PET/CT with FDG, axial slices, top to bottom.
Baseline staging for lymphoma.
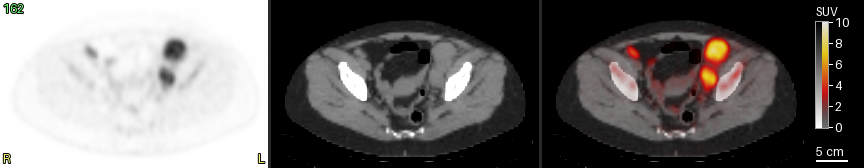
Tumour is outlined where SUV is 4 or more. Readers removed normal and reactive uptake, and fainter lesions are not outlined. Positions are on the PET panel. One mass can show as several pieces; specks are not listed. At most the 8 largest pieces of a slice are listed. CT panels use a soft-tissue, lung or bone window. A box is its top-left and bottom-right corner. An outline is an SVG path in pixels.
Slice 162, pelvis: tumour on the right, box (88, 48), (95, 55), SUVmax 4.7; on the left, box (158, 68), (175, 87), SUVmax 7.6; on the left, outline M168 40L162 57L177 64L186 55V43L182 40Z, SUVmax 8.6.
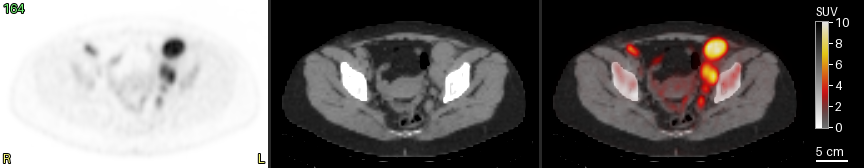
Slice 164, pelvis: tumour on the right, box (85, 45), (95, 53), SUVmax 5.8; on the left, box (160, 63), (175, 85), SUVmax 8.5; on the left, outline M171 38L166 40L163 45V55L168 60L179 58L185 52V43L180 38Z, SUVmax 9.5.
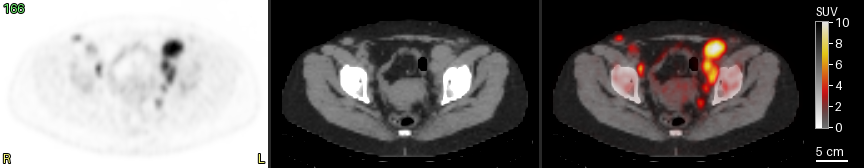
Slice 166, pelvis: tumour on the left, outline M168 40L163 45V61L160 69L165 74V79L172 84L175 68L170 63V60L177 58L183 52V43L180 40Z, SUVmax 10.6.
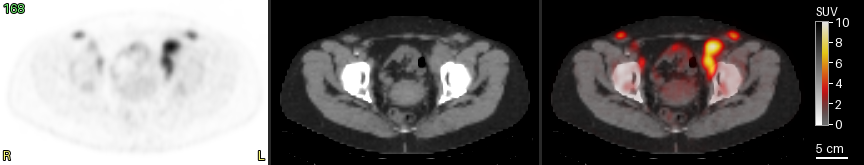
Slice 168, pelvis: tumour on the left, outline M166 40L163 43V56L160 58V64L165 69V74L170 75L173 72V58L170 56L180 50V43L177 40Z, SUVmax 9.5; on the left, box (188, 32), (195, 38), SUVmax 5.7.
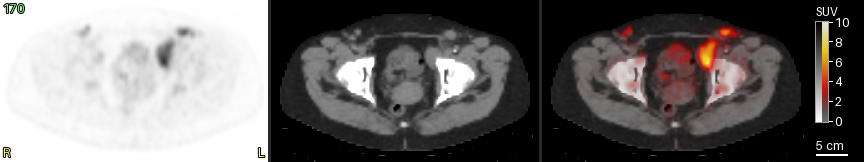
Slice 170, pelvis: tumour in the groin or lower iliac region, on the left, box (158, 42), (173, 67), SUVmax 8.0; in the groin or lower iliac region, on the left, box (178, 30), (188, 35), SUVmax 6.0.
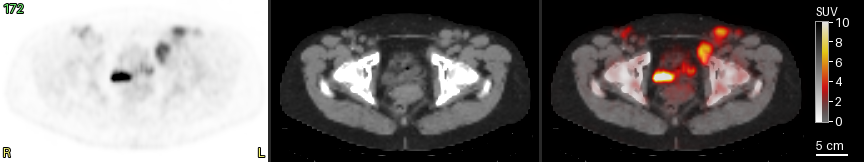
Slice 172, pelvis: tumour in the groin or lower iliac region, on the left, box (155, 42), (170, 62), SUVmax 7.2; in the groin or lower iliac region, on the left, box (173, 27), (185, 37), SUVmax 6.5.
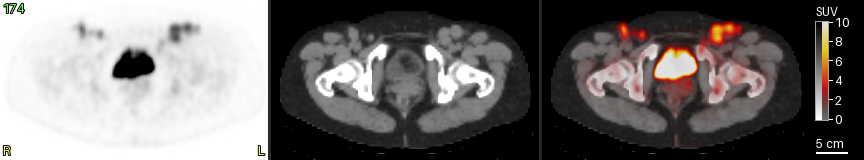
Slice 174, pelvis: tumour in the groin or lower iliac region, on the right, box (80, 25), (85, 35), SUVmax 6.1; in the groin or lower iliac region, on the left, outline M189 23L170 26V39L174 43L180 42L181 33H189L193 29Z, SUVmax 7.1.
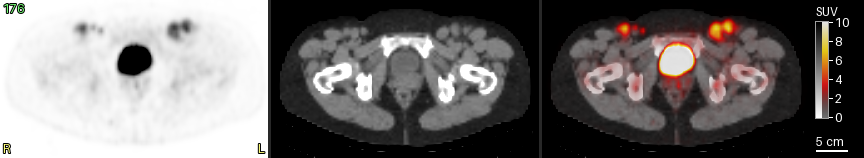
Slice 176, pelvis: tumour in the groin or lower iliac region, on the right, box (78, 25), (88, 35), SUVmax 6.8; in the groin or lower iliac region, on the left, box (168, 20), (190, 40), SUVmax 8.0.
These slices show tumour at the level of the pelvis, partly in the groin or lower iliac region, on both sides; the highest SUV on them is 10.6.
Tissue diagnosis: follicular lymphoma.